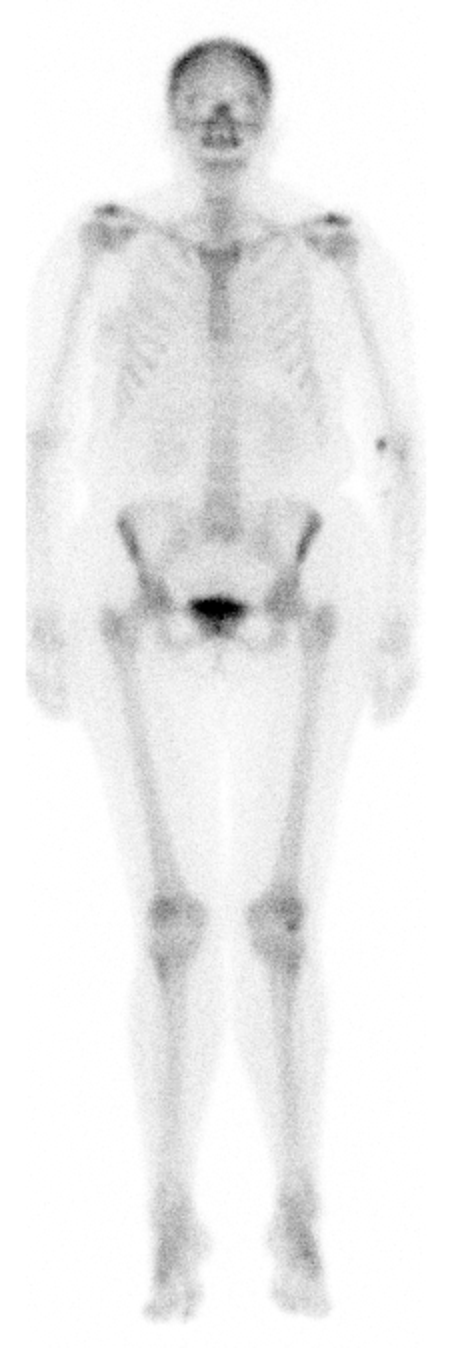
Anterior projection.
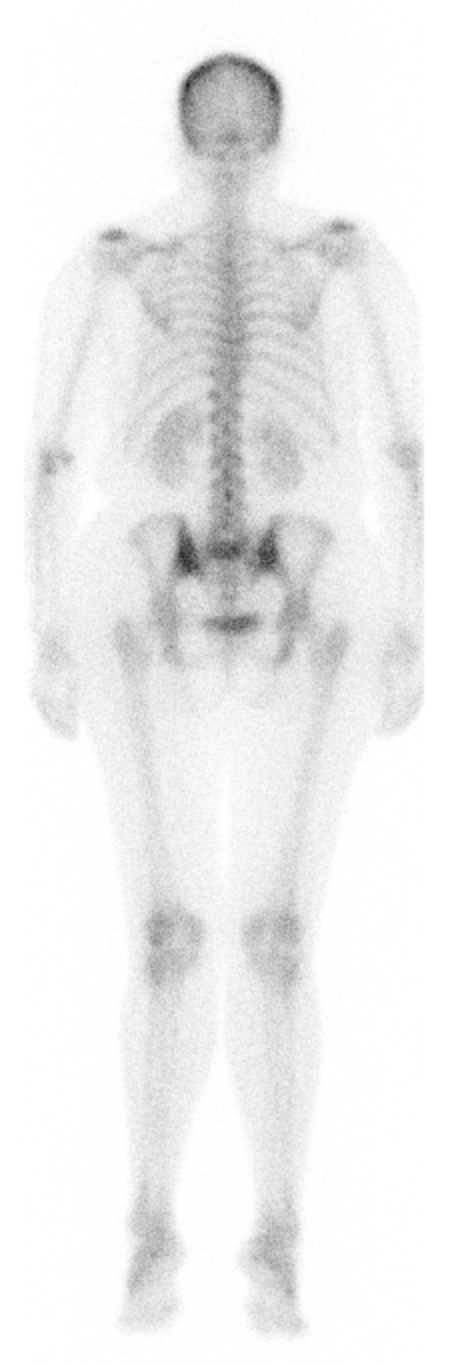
Posterior projection.
Whole-body bone scintigraphy with Tc-99m MDP.
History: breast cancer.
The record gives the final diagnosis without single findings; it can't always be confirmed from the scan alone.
Impression: no bone metastases.